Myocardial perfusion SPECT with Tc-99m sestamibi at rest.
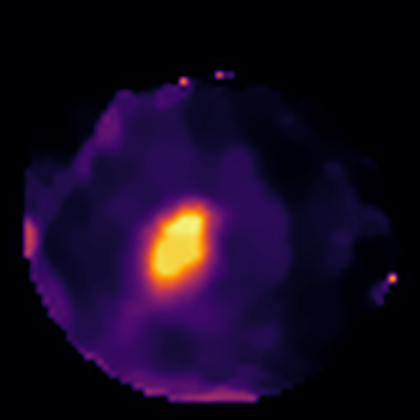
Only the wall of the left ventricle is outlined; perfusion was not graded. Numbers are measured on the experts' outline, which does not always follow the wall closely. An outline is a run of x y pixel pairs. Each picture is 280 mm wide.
The front of the chest is at the top and the patient's left on the right.
Transaxial slice 1 of 5, from the top down, 12 mm apart.
Wall outline 183 204 200 204 209 213 209 265 198 272 185 291 169 300 165 310 148 311 144 307 144 273 138 266 138 249 151 224 170 216.
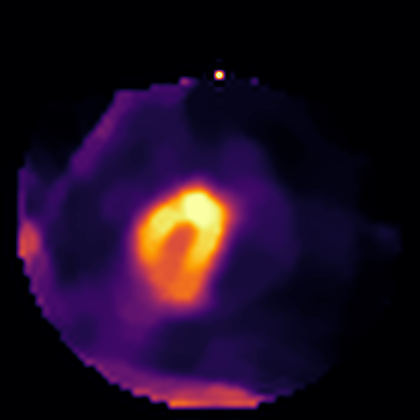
Slice 2.
Wall outline 183 186 206 186 231 210 233 218 221 237 207 293 182 311 148 311 144 307 144 279 138 272 138 220 149 213 152 205 170 198.
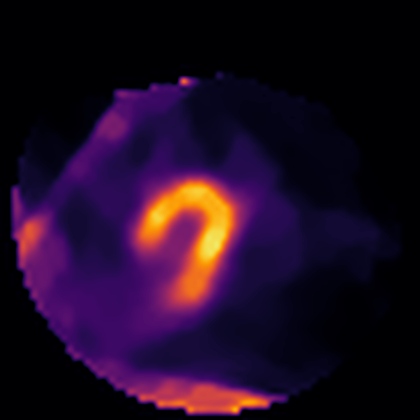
Slice 3.
Wall outline 183 180 209 182 233 207 233 230 215 267 215 284 207 299 188 311 171 311 164 301 174 295 180 267 202 223 191 211 183 209 155 243 142 245 138 241 138 219 152 199.
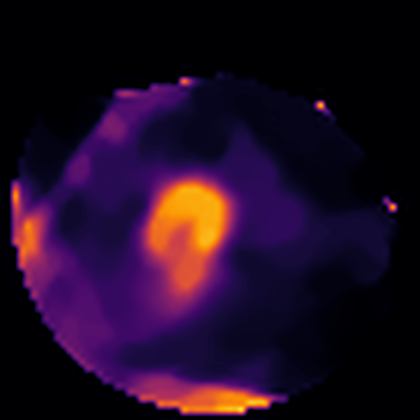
Slice 4.
Wall outline 183 180 200 180 225 198 227 230 215 249 215 260 203 273 203 284 187 300 184 309 160 311 150 296 144 225 150 218 151 206 161 201 168 188.
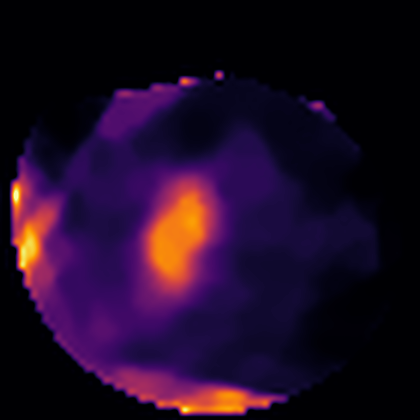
Slice 5.
Wall outline 184 186 194 186 203 195 209 207 209 230 193 253 195 262 190 279 158 305 147 305 140 298 138 249 158 216.
Volume of the experts' 3D outline of the wall: 175 mL.